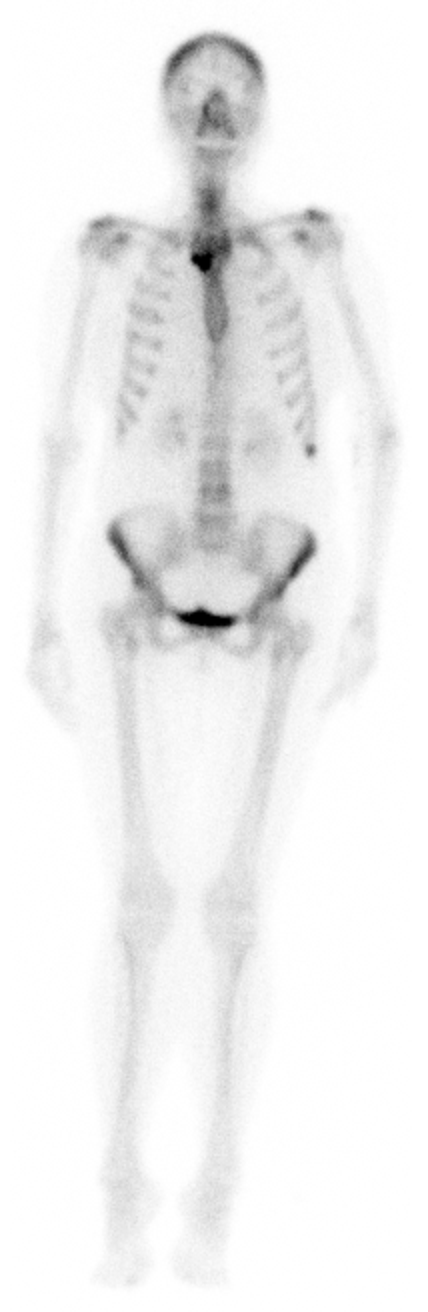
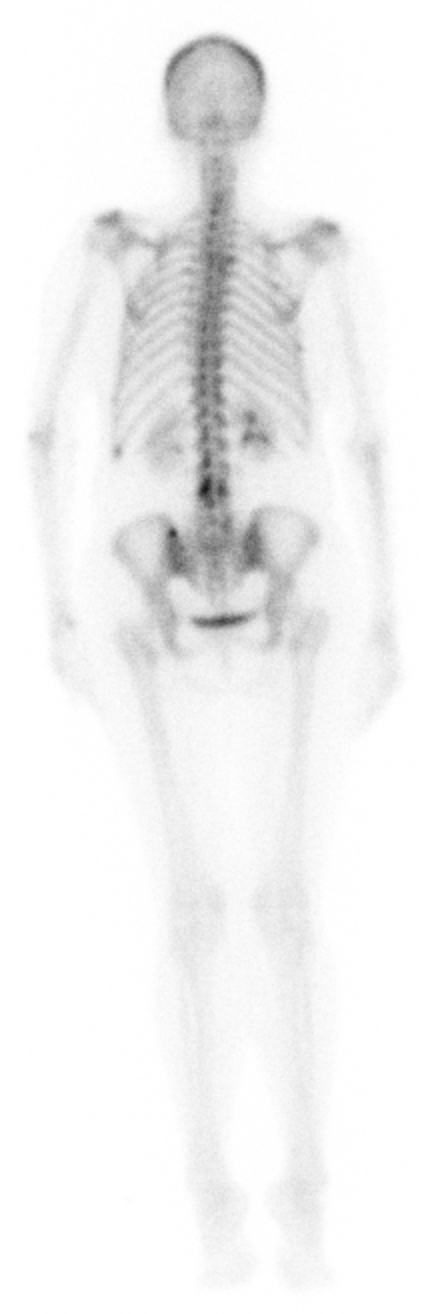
Whole-body Tc-99m MDP bone scan.
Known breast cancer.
Anterior and posterior views.
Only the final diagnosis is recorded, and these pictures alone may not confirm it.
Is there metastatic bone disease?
Yes, bone metastases.